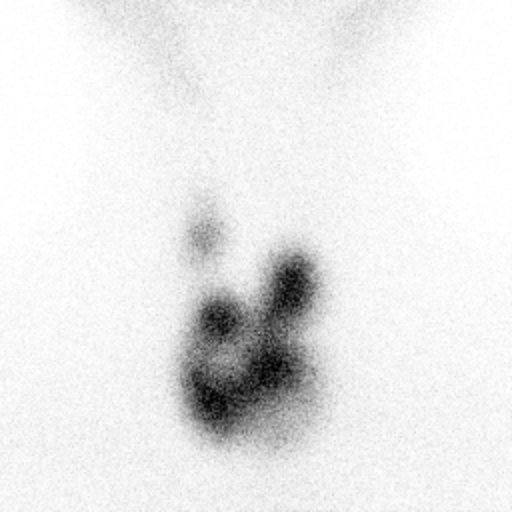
Anterior view.
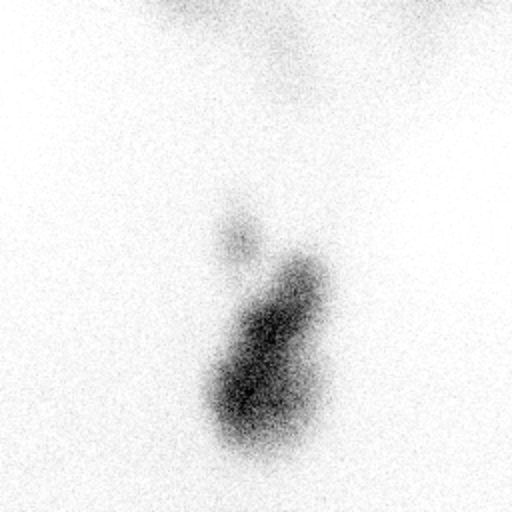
Right anterior oblique view.
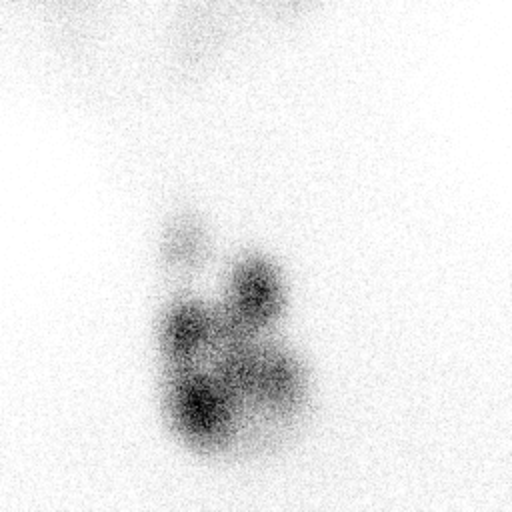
Left anterior oblique view.
Tc-99m pertechnetate thyroid scan.
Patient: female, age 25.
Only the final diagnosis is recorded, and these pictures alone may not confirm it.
The study was read as follows: multinodular goiter.